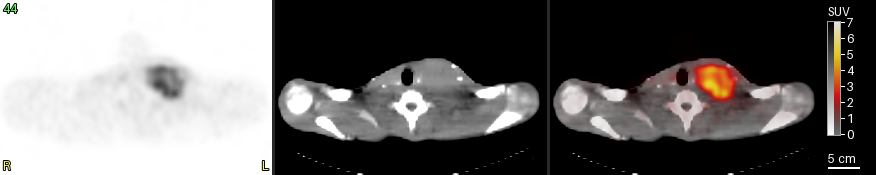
PET/CT with FDG, axial slices, top to bottom.
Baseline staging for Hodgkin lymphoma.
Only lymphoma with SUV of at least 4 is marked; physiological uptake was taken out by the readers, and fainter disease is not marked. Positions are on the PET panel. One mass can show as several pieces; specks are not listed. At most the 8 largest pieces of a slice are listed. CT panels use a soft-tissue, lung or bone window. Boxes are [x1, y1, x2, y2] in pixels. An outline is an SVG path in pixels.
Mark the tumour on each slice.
Slice 44, lower neck and thoracic inlet: tumour on the left, outline M158 77L155 80V87L165 95L176 98L177 90H171L170 86Z, SUVmax 5.3.
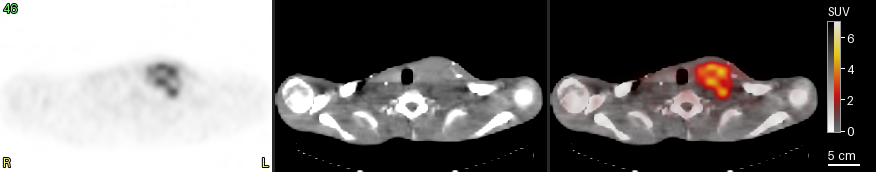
Slice 46, lower neck and thoracic inlet: tumour on the left, box [157, 80, 167, 85], SUVmax 4.7; on the left, box [170, 90, 177, 95], SUVmax 4.5.
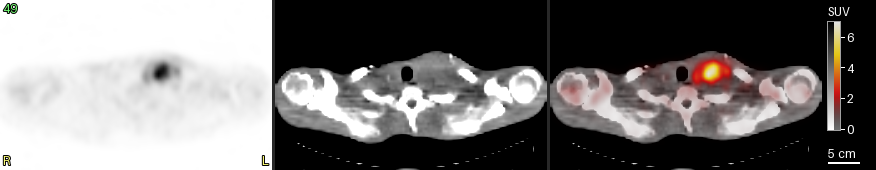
Slice 49, lower neck and thoracic inlet: tumour on the left, box [155, 63, 170, 80], SUVmax 7.0.
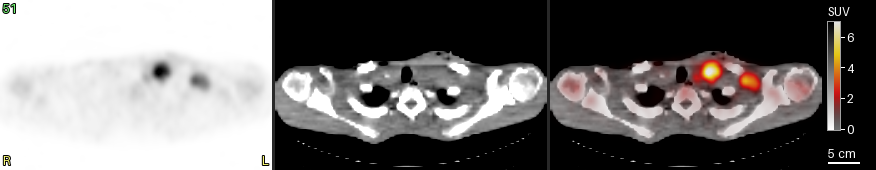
Slice 51, lower neck and thoracic inlet: tumour on the left, box [152, 63, 170, 80], SUVmax 7.7; on the left, box [192, 77, 202, 85], SUVmax 4.7.
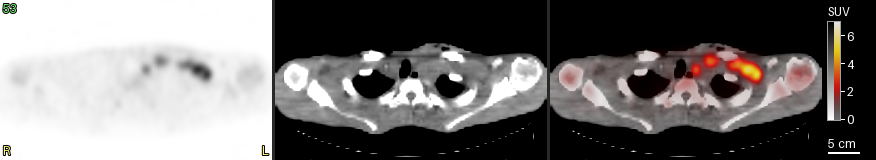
Slice 53, lower neck and thoracic inlet: tumour on the left, outline M189 65L195 75H201L205 81L210 76V71L206 67Z, SUVmax 5.8.
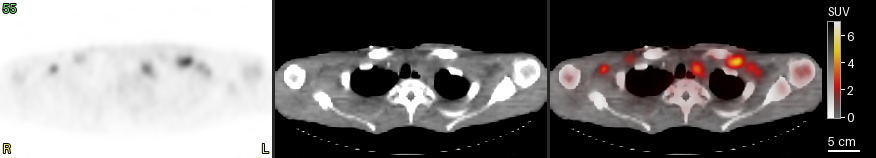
Slice 55, lower neck and thoracic inlet: tumour on the left, box [182, 58, 190, 65], SUVmax 5.1.
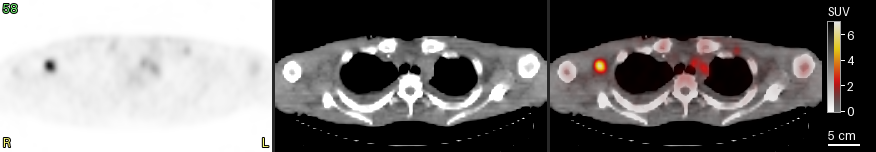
Slice 58, chest: tumour in the axilla, on the right, box [45, 62, 55, 70], SUVmax 6.5.
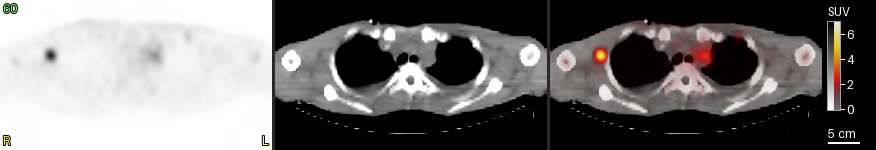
Slice 60, chest: tumour in the axilla, on the right, box [47, 50, 55, 60], SUVmax 6.2.
These slices show tumour from the thoracic inlet to the chest, partly in the axilla, on both sides; the highest SUV on them is 7.7.